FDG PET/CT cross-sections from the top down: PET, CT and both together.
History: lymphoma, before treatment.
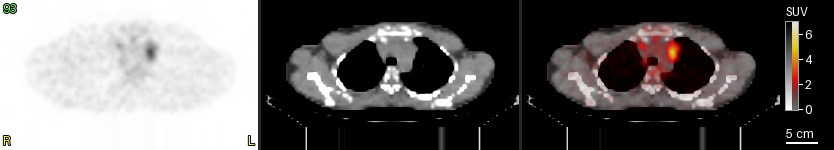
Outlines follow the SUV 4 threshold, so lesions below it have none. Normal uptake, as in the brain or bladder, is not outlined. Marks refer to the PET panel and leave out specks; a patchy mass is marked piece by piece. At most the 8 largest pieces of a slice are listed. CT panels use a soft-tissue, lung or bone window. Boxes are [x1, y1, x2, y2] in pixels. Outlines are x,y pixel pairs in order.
Slice 93, chest: tumour in the mediastinum, on the left, box [147, 50, 152, 58], SUVmax 5.0.
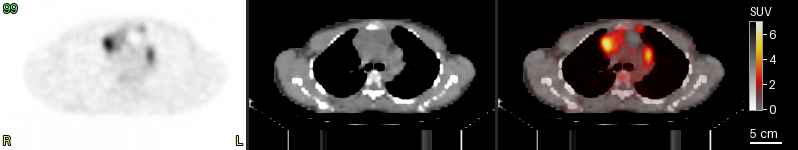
Slice 99, chest:
- In the mediastinum, on the right, box [103, 38, 114, 50], SUVmax 6.5
- On the left, box [149, 50, 152, 58], SUVmax 4.9
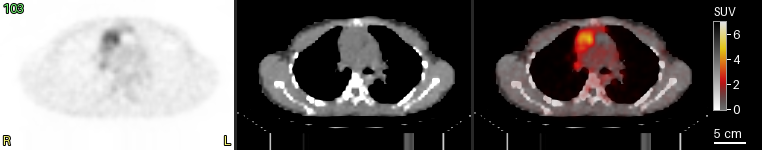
Slice 103, chest: tumour near the midline, box [105, 35, 117, 44], SUVmax 4.9.
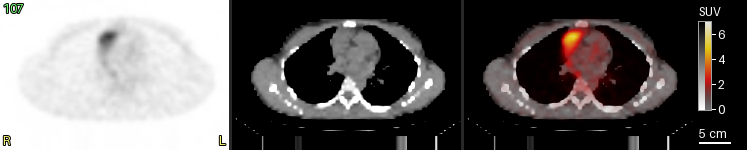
Slice 107, chest: tumour on the right, box [100, 32, 115, 44], SUVmax 5.5.
These slices show tumour at the level of the chest, mostly in the mediastinum, on both sides; the highest SUV on them is 6.5.
Histology: Hodgkin lymphoma.